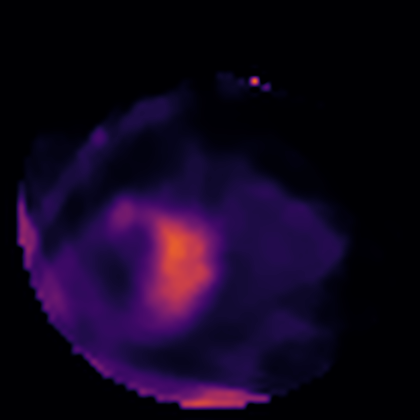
Tc-99m MIBI myocardial perfusion SPECT, CZT camera.
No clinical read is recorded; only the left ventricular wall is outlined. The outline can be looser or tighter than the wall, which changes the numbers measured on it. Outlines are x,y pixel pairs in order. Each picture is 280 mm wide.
The front of the chest is at the top and the patient's left on the right.
Transaxial slice 1 of 6, from the top down, 12 mm apart.
Wall outline [160,216,182,216,209,232,209,284,182,311,171,311,156,296,156,220].
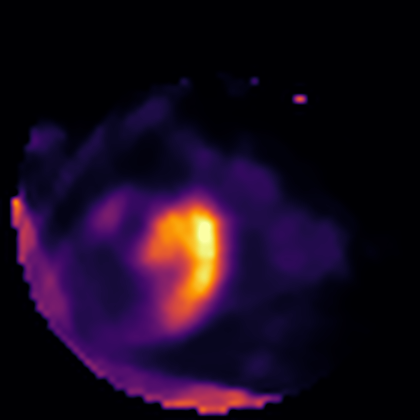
Slice 2.
Wall outline [177,198,206,198,227,219,227,278,214,303,206,306,187,329,171,329,164,323,162,279,138,260,138,249,150,230,150,219].
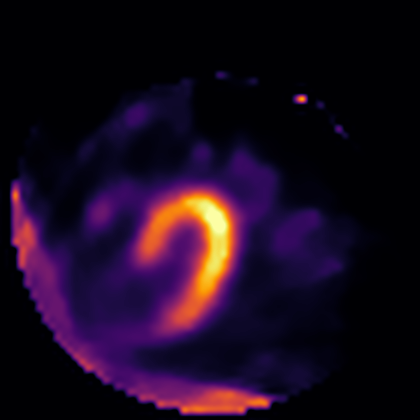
Slice 3.
Wall outline [183,186,212,186,237,210,239,248,233,255,227,284,213,305,188,329,172,329,168,325,168,309,186,284,196,241,191,230,183,227,155,261,142,263,138,259,138,237,150,218,152,204].
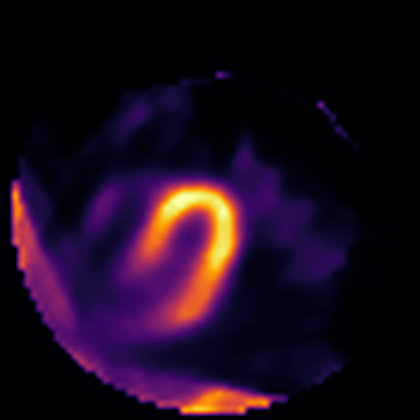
Slice 4.
Wall outline [171,180,212,180,239,201,239,254,227,273,227,284,194,323,166,323,162,309,174,296,192,255,204,242,201,216,192,217,175,234,161,261,146,269,132,265,138,237,150,218,150,207].
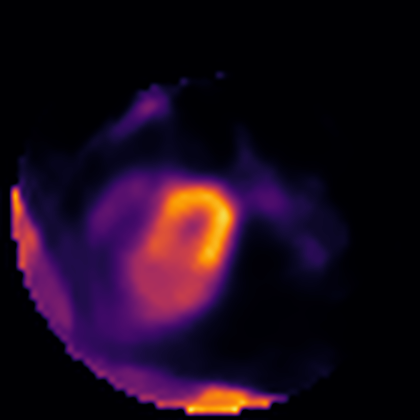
Slice 5.
Wall outline [171,180,212,180,224,186,239,207,239,218,233,225,227,260,202,303,176,317,154,317,138,296,138,285,132,278,132,255,156,212,156,195].
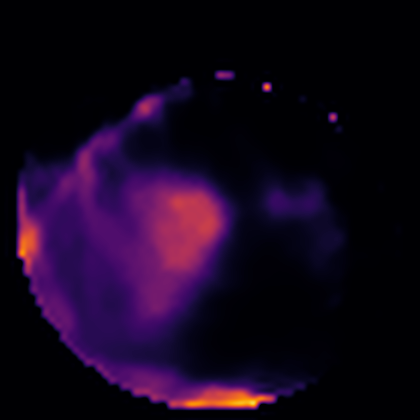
Slice 6.
Wall outline [177,186,200,186,221,207,221,230,193,269,166,269,156,254,156,219,162,212,162,196].
Volume of the experts' 3D outline of the wall: 237 mL.